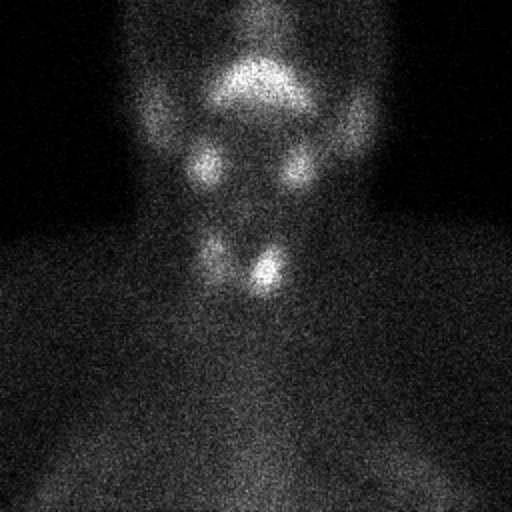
Anterior view.
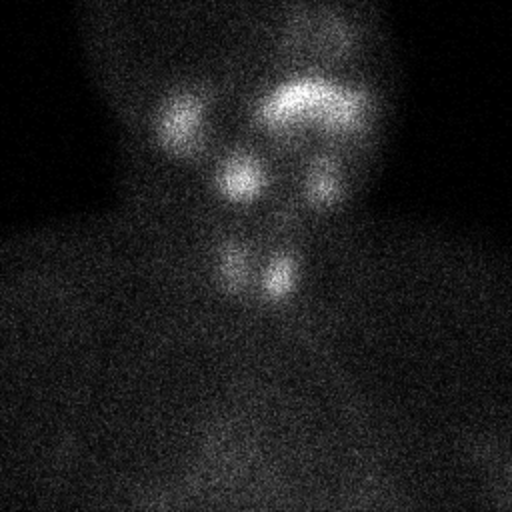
Right anterior oblique view.
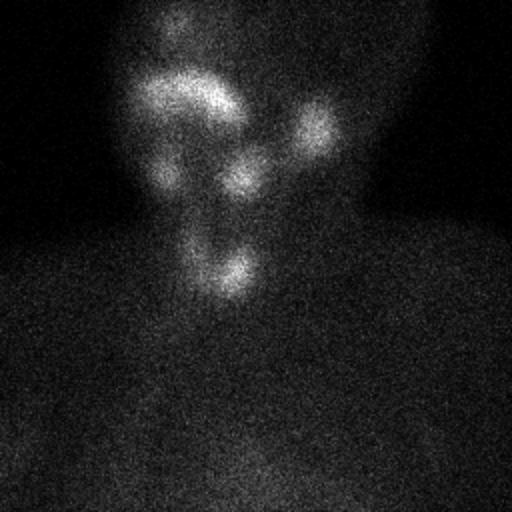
Left anterior oblique view.
Tc-99m pertechnetate thyroid scan.
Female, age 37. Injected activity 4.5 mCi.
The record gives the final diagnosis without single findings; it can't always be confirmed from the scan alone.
Diagnosis: nodule with increased uptake (hot nodule)